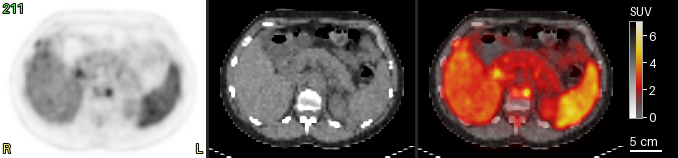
FDG PET/CT cross-sections from the top down: PET, CT and both together.
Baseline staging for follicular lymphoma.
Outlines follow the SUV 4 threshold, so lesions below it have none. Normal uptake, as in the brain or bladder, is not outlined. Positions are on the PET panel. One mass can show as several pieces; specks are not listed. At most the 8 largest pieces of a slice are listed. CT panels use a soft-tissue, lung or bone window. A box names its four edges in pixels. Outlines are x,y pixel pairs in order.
Slice 211, abdomen:
- On the right, box left=76, top=69, right=84, bottom=79, SUVmax 5.4
- On the left, box left=107, top=89, right=112, bottom=97, SUVmax 5.8
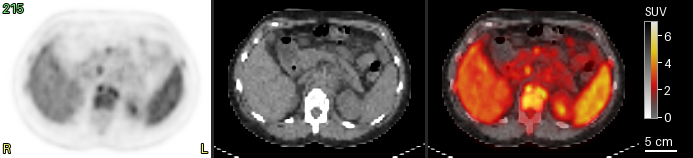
Slice 215, abdomen:
- Near the midline, box left=97, top=87, right=104, bottom=92, SUVmax 6.0
- On the left, box left=107, top=87, right=119, bottom=99, SUVmax 5.6
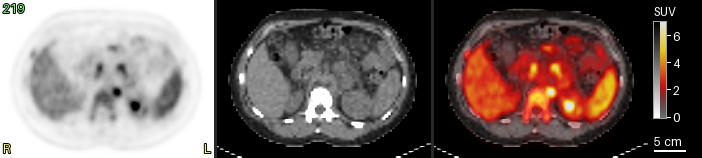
Slice 219, abdomen:
- On the left, box left=112, top=87, right=122, bottom=97, SUVmax 8.2
- On the left, box left=117, top=64, right=127, bottom=76, SUVmax 6.3
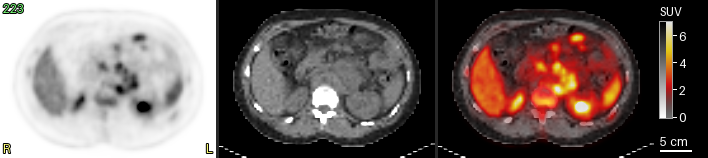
Slice 223, abdomen: tumour on the left, outline [117,64,114,67,118,74,121,71,125,76,127,85,123,87,115,84,114,91,117,94,127,94,131,89,137,89,140,86,137,77,134,74,128,76,127,69,122,67,122,64], SUVmax 7.6.
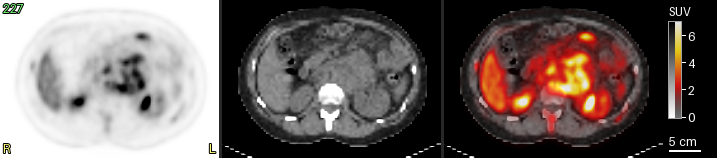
Slice 227, abdomen:
- Near the midline, box left=102, top=66, right=112, bottom=74, SUVmax 6.0
- On the left, outline [135,54,119,61,123,66,132,67,132,70,128,74,122,69,122,78,124,80,121,84,104,82,113,92,135,94,145,89,145,79,138,70,138,65,144,57], SUVmax 8.1
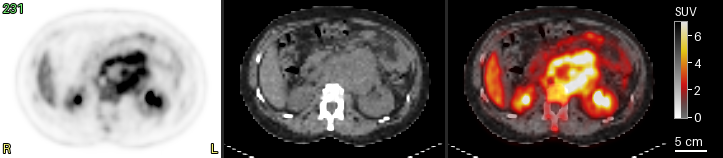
Slice 231, abdomen: tumour mainly on the left, crossing the midline, outline [134,52,142,52,146,56,150,76,140,82,142,90,138,94,134,92,118,94,118,90,108,84,108,76,100,76,100,70,112,56,126,56], SUVmax 9.1.
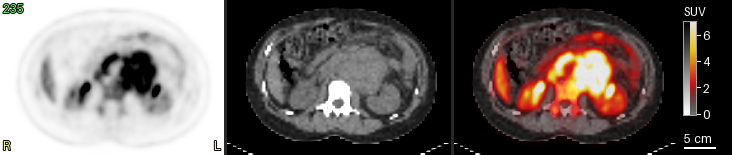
Slice 235, abdomen: tumour mainly on the left, crossing the midline, outline [133,51,128,56,110,53,102,61,99,70,94,72,94,78,102,81,104,76,109,76,109,68,116,61,121,61,122,65,117,74,117,81,123,81,130,91,144,97,153,86,158,67,147,51], SUVmax 9.6.
These slices show tumour at the level of the abdomen, on both sides; the highest SUV on them is 9.6.